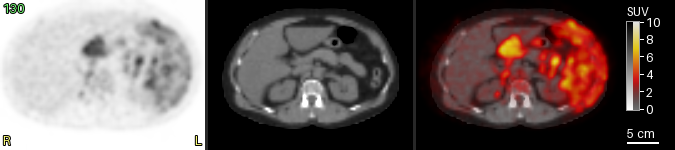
FDG PET/CT cross-sections from the top down: PET, CT and both together.
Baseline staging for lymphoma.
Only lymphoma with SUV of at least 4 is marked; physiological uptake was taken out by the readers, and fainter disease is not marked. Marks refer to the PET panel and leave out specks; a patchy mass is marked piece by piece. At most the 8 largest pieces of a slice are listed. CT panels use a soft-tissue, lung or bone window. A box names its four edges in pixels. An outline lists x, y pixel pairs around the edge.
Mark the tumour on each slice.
Slice 130, abdomen: tumour near the midline, outline [96, 35, 82, 49, 83, 55, 93, 60, 104, 58, 108, 54, 105, 41], SUVmax 7.8; on the left, box left=120, top=40, right=125, bottom=45, SUVmax 4.2; on the left, outline [138, 55, 135, 58, 135, 71, 132, 74, 135, 79, 145, 62, 142, 55], SUVmax 8.0; on the left, outline [153, 19, 142, 35, 153, 35, 158, 45, 164, 45, 168, 41, 165, 37, 167, 35, 176, 34], SUVmax 6.8; in the spleen, outline [154, 57, 150, 61, 152, 66, 147, 71, 150, 76, 145, 81, 145, 87, 155, 94, 158, 105, 165, 99, 163, 91, 170, 89, 168, 84, 173, 80, 170, 76, 180, 66, 176, 62, 171, 65, 164, 62, 158, 75, 155, 71, 158, 59], SUVmax 6.9; on the left, box left=162, top=52, right=173, bottom=60, SUVmax 4.5; in the spleen, outline [184, 84, 170, 101, 171, 106, 185, 92], SUVmax 4.8; in the spleen, box left=182, top=68, right=190, bottom=80, SUVmax 5.0.
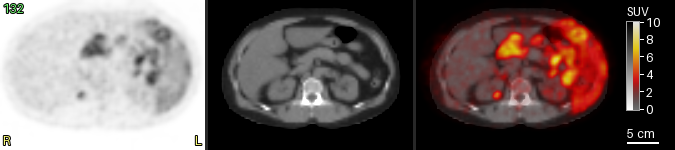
Slice 132, abdomen: tumour mainly on the right, crossing the midline, outline [98, 33, 82, 49, 84, 58, 107, 55, 110, 52, 103, 44, 105, 36], SUVmax 7.2; on the left, box left=118, top=37, right=125, bottom=42, SUVmax 4.5; in the spleen, outline [146, 47, 144, 52, 135, 56, 137, 69, 134, 78, 135, 78, 140, 74, 140, 67, 145, 59, 149, 58, 150, 64, 154, 68, 145, 76, 145, 82, 148, 85, 154, 85, 163, 74, 163, 69, 158, 64, 160, 51, 156, 47], SUVmax 8.2; on the left, outline [148, 20, 144, 24, 151, 25, 155, 29, 150, 37, 158, 45, 165, 47, 166, 58, 170, 54, 170, 39, 173, 31, 169, 27, 159, 27, 160, 23, 157, 20], SUVmax 6.7; in the spleen, box left=157, top=97, right=167, bottom=105, SUVmax 4.4; in the spleen, box left=177, top=85, right=185, bottom=97, SUVmax 4.3; on the left, box left=180, top=45, right=185, bottom=50, SUVmax 4.1; in the spleen, box left=183, top=60, right=190, bottom=75, SUVmax 5.2.
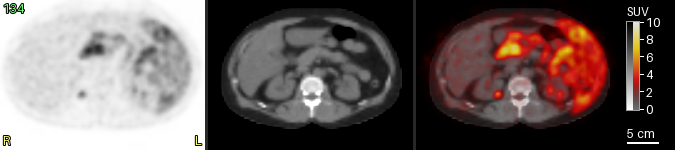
Slice 134, abdomen: tumour on the right, outline [94, 32, 92, 39, 82, 49, 81, 58, 105, 54, 105, 46, 100, 41, 106, 33], SUVmax 8.6; on the left, box left=113, top=35, right=125, bottom=40, SUVmax 4.6; in the spleen, outline [148, 45, 140, 51, 140, 56, 135, 61, 135, 74, 139, 75, 142, 72, 140, 67, 149, 60, 160, 69, 160, 72, 166, 70, 165, 77, 169, 78, 170, 63, 166, 62, 161, 67, 158, 49, 154, 45], SUVmax 7.1; on the left, outline [152, 20, 144, 23, 144, 24, 154, 26, 152, 29, 152, 39, 165, 47, 162, 54, 167, 58, 170, 42, 179, 40, 169, 27, 156, 25], SUVmax 7.3; in the spleen, box left=150, top=75, right=157, bottom=83, SUVmax 4.2; in the spleen, box left=160, top=93, right=175, bottom=105, SUVmax 5.6; in the spleen, box left=173, top=77, right=178, bottom=82, SUVmax 4.5; on the left, box left=175, top=45, right=185, bottom=62, SUVmax 4.4.
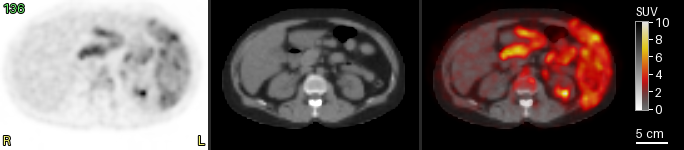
Slice 136, abdomen: tumour near the midline, outline [111, 40, 107, 47, 91, 45, 84, 47, 77, 57, 85, 60, 92, 55, 105, 55, 109, 48, 117, 48, 121, 44], SUVmax 7.6; near the midline, box left=95, top=27, right=118, bottom=38, SUVmax 6.9; on the left, outline [149, 47, 139, 60, 134, 61, 134, 62, 145, 65, 149, 58, 153, 57, 153, 48], SUVmax 5.7; on the left, box left=148, top=20, right=155, bottom=27, SUVmax 4.9; in the spleen, box left=155, top=62, right=165, bottom=78, SUVmax 4.9; on the left, outline [162, 27, 156, 34, 158, 40, 165, 44, 165, 46, 158, 50, 158, 55, 168, 64, 169, 68, 178, 72, 183, 69, 178, 59, 185, 60, 183, 48, 175, 49, 178, 56, 173, 55, 172, 62, 168, 61, 168, 51, 174, 43, 180, 42, 180, 38, 174, 32], SUVmax 7.8; in the spleen, outline [159, 82, 163, 91, 160, 94, 160, 104, 164, 108, 175, 105, 178, 98, 175, 93], SUVmax 6.4.
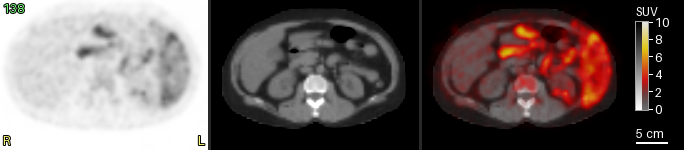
Slice 138, abdomen: tumour on the right, box left=78, top=47, right=103, bottom=58, SUVmax 7.4; near the midline, outline [96, 25, 93, 32, 99, 38, 110, 40, 115, 37, 114, 32, 104, 30], SUVmax 7.2; on the left, box left=108, top=43, right=113, bottom=48, SUVmax 4.4; on the left, box left=143, top=50, right=153, bottom=63, SUVmax 5.6; on the left, outline [169, 32, 165, 36, 165, 49, 160, 51, 163, 72, 166, 75, 173, 72, 174, 63, 185, 60, 182, 45, 178, 48, 180, 56, 174, 57, 172, 62, 168, 61, 165, 51, 178, 42, 178, 36, 174, 32], SUVmax 6.6; on the left, outline [164, 81, 163, 91, 160, 94, 161, 105, 172, 103, 180, 95, 180, 89, 174, 92], SUVmax 6.0.
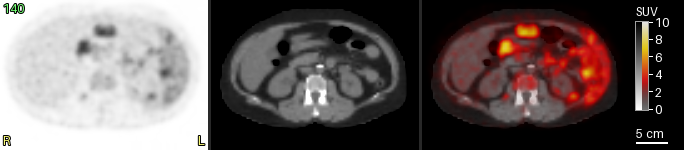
Slice 140, abdomen: tumour on the right, box left=78, top=40, right=93, bottom=55, SUVmax 7.6; near the midline, box left=95, top=25, right=115, bottom=38, SUVmax 7.3; on the left, box left=138, top=62, right=143, bottom=67, SUVmax 4.5; on the left, box left=160, top=57, right=165, bottom=63, SUVmax 4.3; on the left, box left=160, top=65, right=175, bottom=80, SUVmax 7.1; on the left, box left=165, top=33, right=173, bottom=45, SUVmax 5.1; on the left, box left=165, top=95, right=173, bottom=103, SUVmax 4.5; on the left, box left=168, top=87, right=175, bottom=92, SUVmax 4.4.
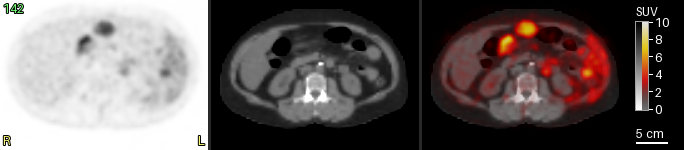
Slice 142, abdomen: tumour on the right, box left=78, top=35, right=93, bottom=53, SUVmax 8.5; near the midline, box left=95, top=22, right=115, bottom=37, SUVmax 7.3; on the left, box left=160, top=67, right=170, bottom=78, SUVmax 6.3.
These slices show tumour at the level of the abdomen, partly in the spleen, on both sides; the highest SUV on them is 8.6.
Histology: Hodgkin lymphoma.